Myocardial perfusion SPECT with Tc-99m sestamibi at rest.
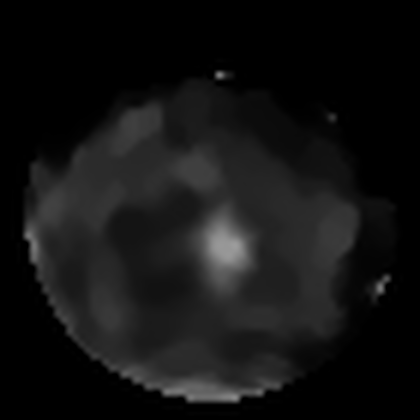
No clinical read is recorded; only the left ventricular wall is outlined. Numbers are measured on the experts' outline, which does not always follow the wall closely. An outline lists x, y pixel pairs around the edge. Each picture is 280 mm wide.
The front of the chest is at the top and the patient's left on the right.
Transaxial slice 1 of 8, from the top down, 12 mm apart.
Wall outline [219, 216, 225, 217, 229, 227, 245, 238, 245, 260, 224, 275, 212, 269, 204, 254, 204, 231].
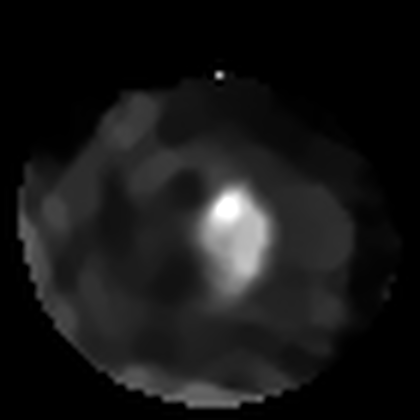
Slice 2.
Wall outline [225, 186, 242, 186, 269, 213, 269, 248, 263, 255, 263, 272, 236, 293, 225, 293, 218, 287, 216, 267, 198, 242, 198, 219, 206, 204].
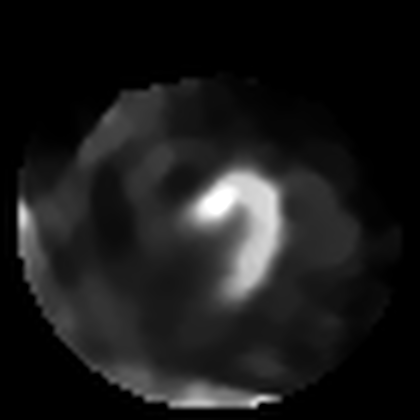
Slice 3.
Wall outline [231, 168, 254, 168, 279, 186, 281, 218, 287, 225, 287, 236, 262, 285, 242, 299, 226, 299, 222, 295, 228, 249, 234, 242, 233, 224, 207, 233, 186, 218, 188, 204, 216, 176].
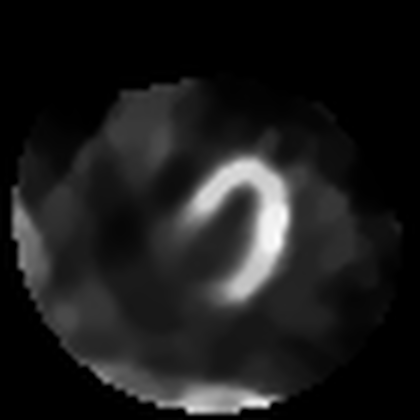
Slice 4.
Wall outline [231, 156, 260, 156, 293, 189, 293, 224, 287, 231, 287, 248, 273, 275, 242, 305, 222, 303, 216, 296, 216, 285, 238, 263, 246, 248, 246, 231, 252, 224, 250, 192, 244, 187, 230, 192, 225, 203, 200, 227, 184, 227, 180, 223, 180, 213, 206, 174].
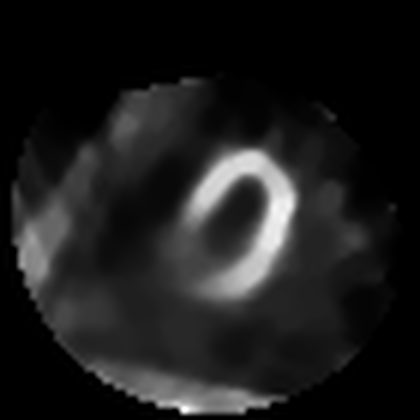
Slice 5.
Wall outline [225, 150, 267, 151, 271, 161, 286, 170, 299, 195, 299, 206, 293, 213, 287, 248, 267, 281, 242, 299, 207, 299, 198, 285, 210, 272, 230, 264, 244, 251, 264, 212, 262, 186, 254, 179, 238, 179, 197, 225, 187, 225, 186, 201, 192, 189].
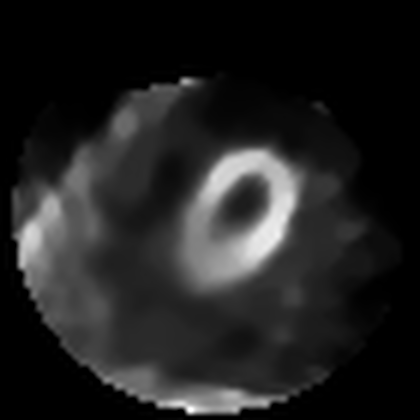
Slice 6.
Wall outline [231, 150, 275, 152, 299, 177, 299, 206, 287, 225, 287, 242, 257, 273, 224, 287, 201, 287, 180, 260, 180, 231, 186, 224, 186, 207, 198, 194, 210, 165]; cavity [243, 180, 262, 182, 263, 206, 255, 220, 225, 233, 216, 224, 216, 213, 224, 198].
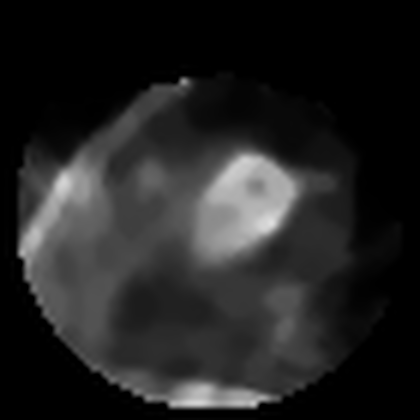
Slice 7.
Wall outline [237, 150, 254, 150, 287, 170, 299, 183, 299, 194, 285, 221, 263, 243, 224, 263, 202, 263, 192, 248, 186, 214, 197, 213, 198, 195, 204, 183].
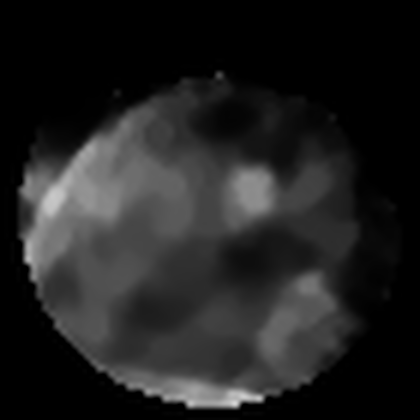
Slice 8.
Wall outline [237, 168, 260, 168, 269, 177, 275, 206, 266, 215, 237, 221, 228, 212, 228, 177].
Outlined in 3D, the left ventricular wall measures 289 mL.